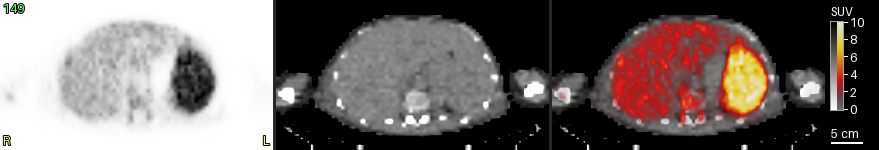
Axial 18F-FDG PET/CT slices; each shows PET in inverted grey, CT and fused PET/CT.
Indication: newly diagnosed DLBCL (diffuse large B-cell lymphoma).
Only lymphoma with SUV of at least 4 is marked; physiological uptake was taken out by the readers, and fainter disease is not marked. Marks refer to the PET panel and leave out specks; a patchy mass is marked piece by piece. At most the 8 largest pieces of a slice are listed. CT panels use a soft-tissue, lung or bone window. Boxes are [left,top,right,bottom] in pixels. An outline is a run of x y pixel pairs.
Slice 149, abdomen: tumour on the right, box [65,58,72,65], SUVmax 5.0.
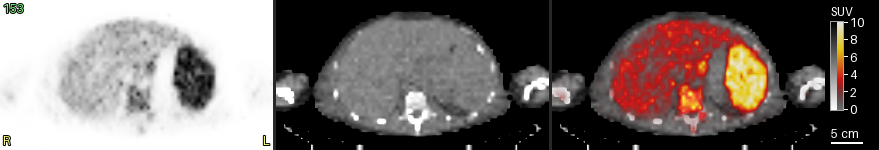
Slice 153, abdomen:
- Near the midline, box [133,65,140,68], SUVmax 5.9
- On the left, box [147,62,154,75], SUVmax 7.9
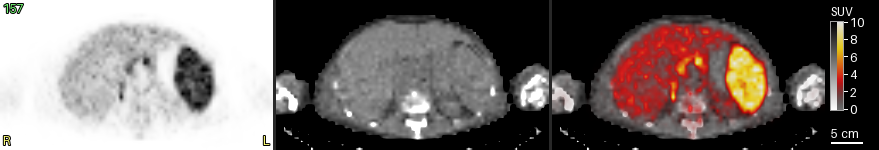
Slice 157, abdomen:
- On the right, box [119,82,126,102], SUVmax 9.6
- Near the midline, outline 145 51 126 63 123 71 127 75 133 74 133 67 141 58 147 68 154 67, SUVmax 9.6
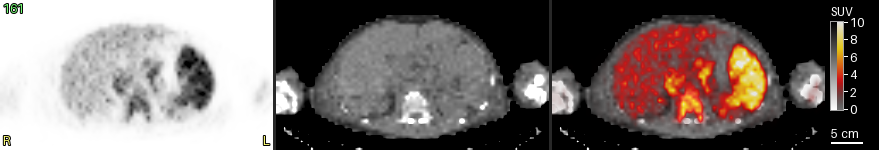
Slice 161, abdomen:
- On the right, outline 124 71 118 78 113 75 112 75 117 95 127 95 123 87 133 81 132 74 124 77, SUVmax 7.9
- Near the midline, box [133,89,140,95], SUVmax 4.6
- On the left, outline 149 57 143 67 150 69 147 78 156 93 156 92 154 76 160 74 160 62 151 68 149 58, SUVmax 7.6
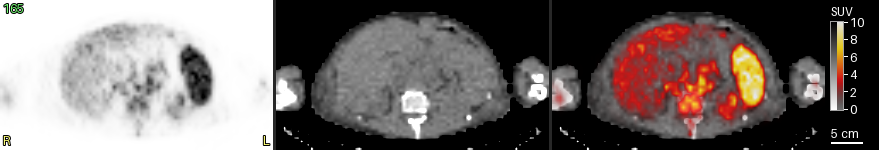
Slice 165, abdomen:
- On the right, box [113,82,119,92], SUVmax 7.2
- On the right, box [123,92,130,95], SUVmax 5.3
- Mainly on the left, crossing the midline, outline 135 72 126 81 133 83 137 92 145 89 147 90 143 94 150 95 160 88 160 82 154 84 153 75 147 76 145 85 138 85 133 81 137 77, SUVmax 8.1
- On the left, box [147,68,157,72], SUVmax 6.1
- On the left, box [160,62,164,68], SUVmax 4.9
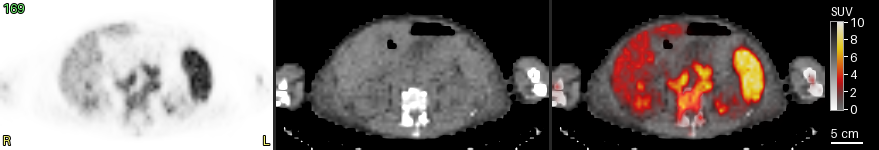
Slice 169, abdomen:
- On the right, outline 135 72 124 82 116 83 124 92 130 91 137 80, SUVmax 7.6
- On the left, outline 144 65 143 70 150 80 143 83 140 91 150 95 160 88 157 77 160 69 156 65 151 68, SUVmax 8.3
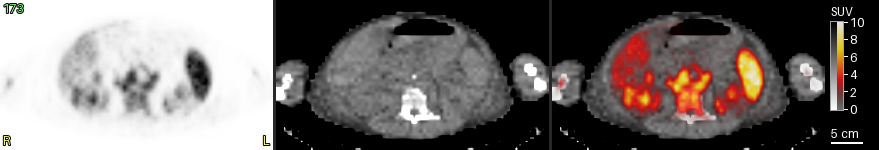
Slice 173, abdomen: tumour on both sides of the midline, outline 132 67 121 82 115 83 124 92 134 91 130 87 132 85 138 85 145 96 154 87 158 72 157 72 151 75 147 71 146 71 149 80 139 82, SUVmax 9.1.
On these slices: tumour at the level of the abdomen, on both sides, SUVmax 9.6.